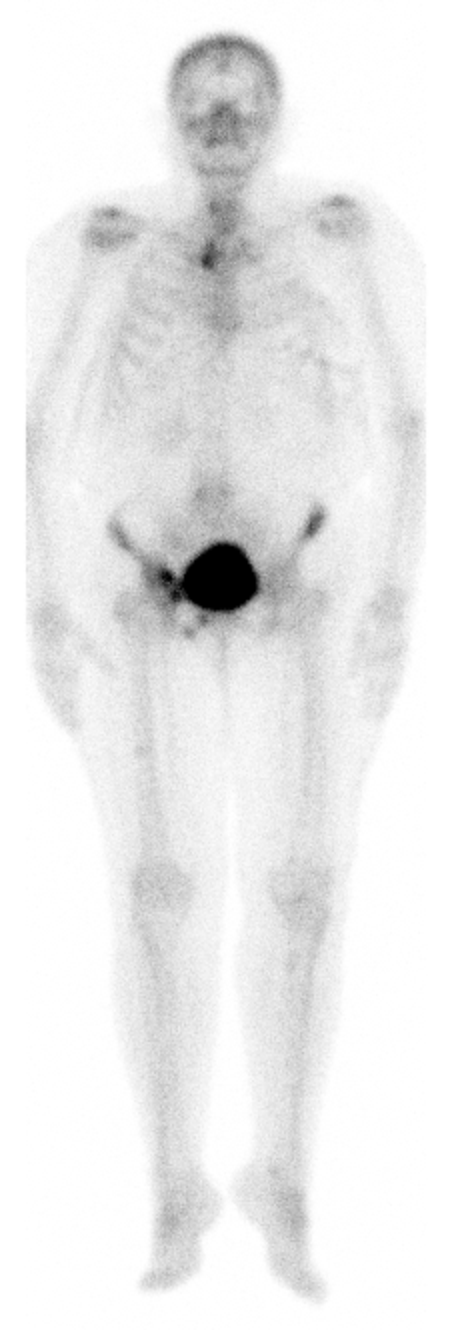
Anterior view.
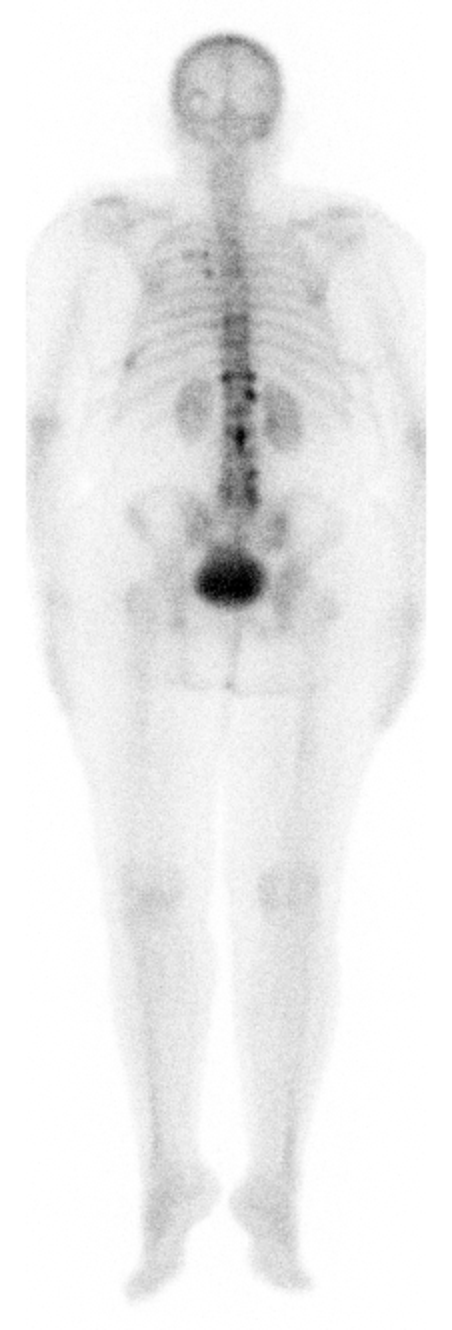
Posterior view.
Bone scintigraphy of the whole body.
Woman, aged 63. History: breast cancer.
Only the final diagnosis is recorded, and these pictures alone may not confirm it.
Impression: bone metastases.